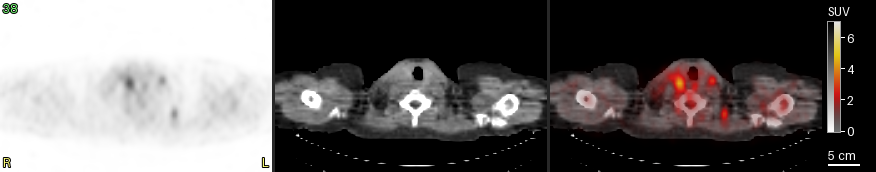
Axial 18F-FDG PET/CT slices; each shows PET in inverted grey, CT and fused PET/CT.
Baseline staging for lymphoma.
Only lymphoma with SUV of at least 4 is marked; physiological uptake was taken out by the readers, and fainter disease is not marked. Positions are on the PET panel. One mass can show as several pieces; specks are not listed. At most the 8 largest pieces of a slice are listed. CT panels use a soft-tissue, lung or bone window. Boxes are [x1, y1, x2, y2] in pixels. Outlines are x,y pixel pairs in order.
Slice 38, lower neck and thoracic inlet: tumour near the midline, box [127, 80, 132, 87], SUVmax 4.4.
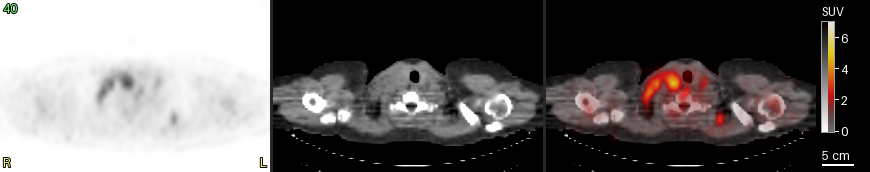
Slice 40, lower neck and thoracic inlet: tumour near the midline, box [125, 80, 132, 87], SUVmax 4.8.
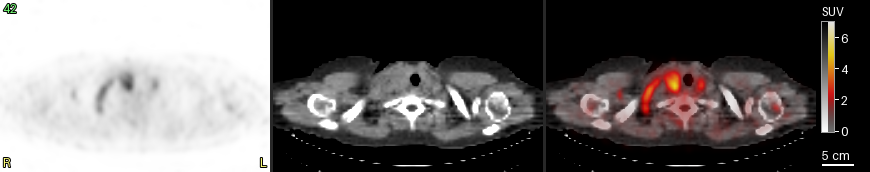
Slice 42, lower neck and thoracic inlet: tumour near the midline, box [125, 80, 133, 90], SUVmax 5.2.
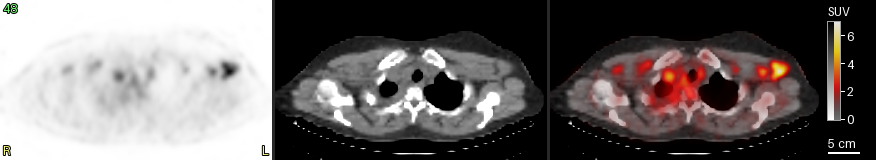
Slice 48, lower neck and thoracic inlet: tumour on the right, box [117, 75, 122, 80], SUVmax 4.4; in the axilla, on the left, outline [225,63,222,66,227,79,236,69], SUVmax 6.7.
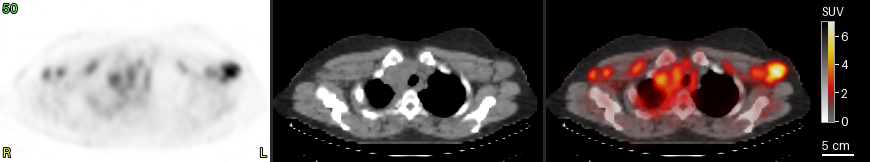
Slice 50, chest: tumour in the mediastinum, on the right, box [112, 77, 118, 82], SUVmax 4.3; in the axilla, on the left, box [222, 65, 240, 80], SUVmax 7.1.
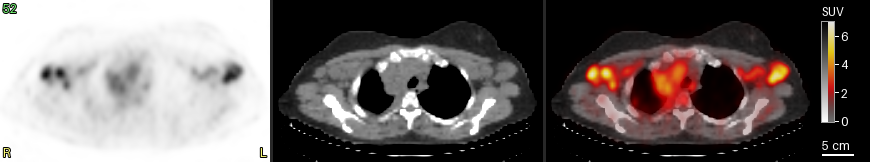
Slice 52, chest: tumour in the axilla, on the right, box [42, 67, 53, 80], SUVmax 6.7; in the axilla, on the right, box [55, 67, 65, 80], SUVmax 6.5; in the axilla, on the right, box [65, 82, 68, 87], SUVmax 4.6; in the mediastinum, on the right, box [112, 77, 117, 87], SUVmax 4.1; in the axilla, on the left, box [222, 67, 240, 82], SUVmax 6.3.
These slices show tumour from the thoracic inlet to the chest, mostly in the axilla, on both sides; the highest SUV on them is 7.1.
Histology: Hodgkin lymphoma.